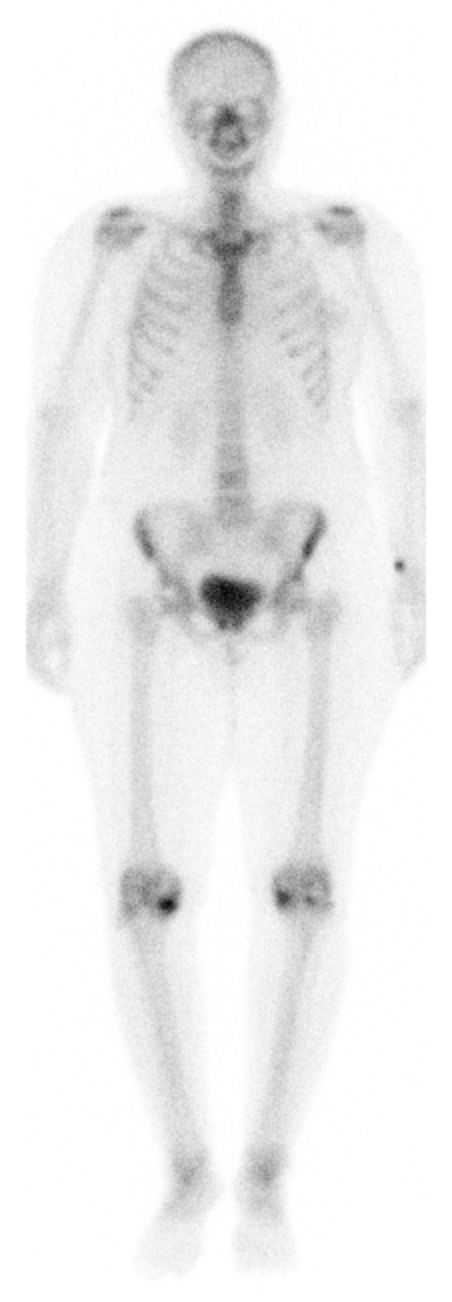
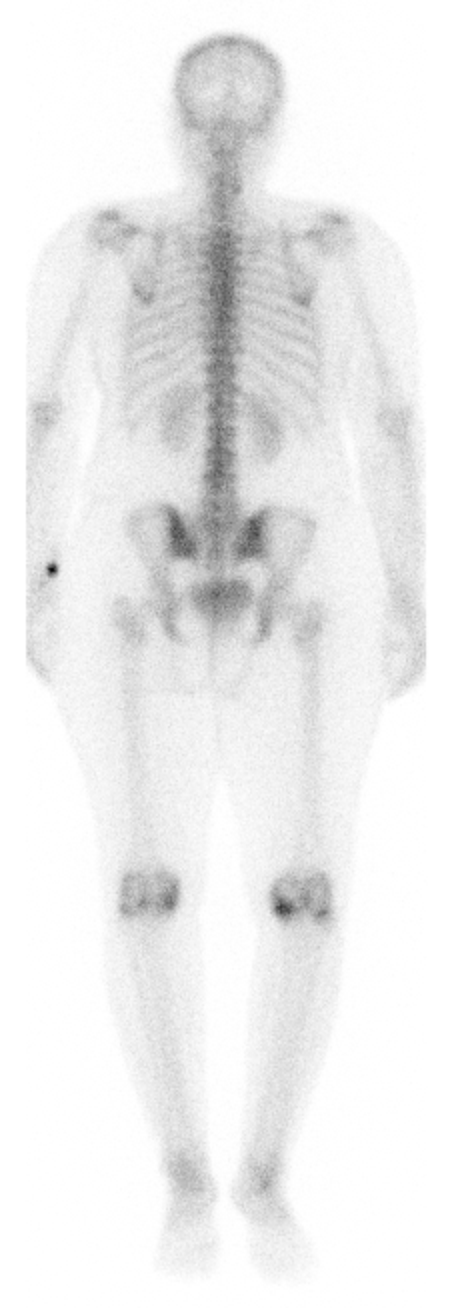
Whole-body bone scintigraphy with Tc-99m MDP.
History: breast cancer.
Anterior and posterior views.
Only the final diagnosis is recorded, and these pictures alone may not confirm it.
Impression: no bone metastases.